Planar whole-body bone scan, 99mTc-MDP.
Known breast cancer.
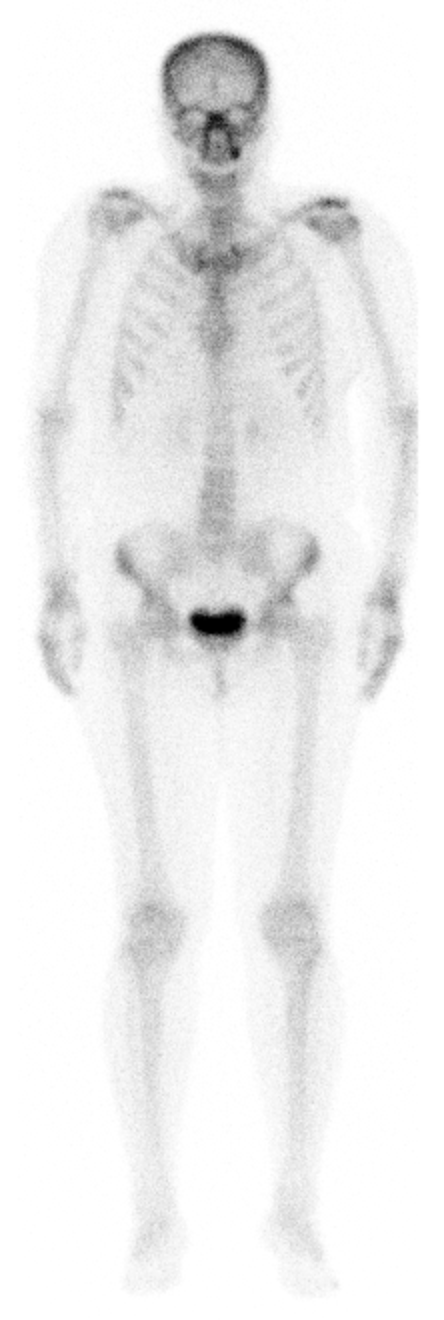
Anterior projection.
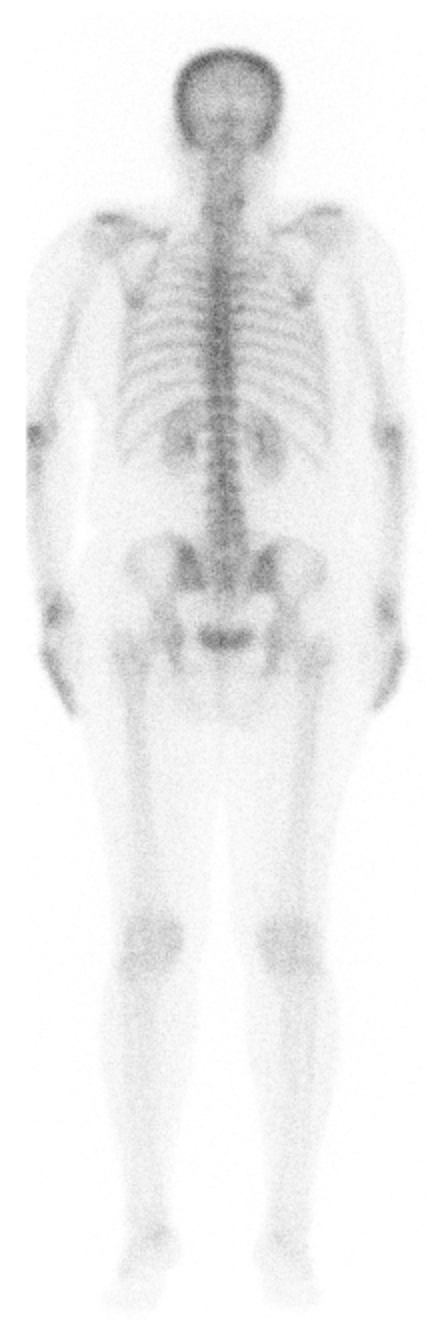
Posterior projection.
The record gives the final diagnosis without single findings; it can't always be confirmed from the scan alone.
Reported diagnosis: no bone metastases.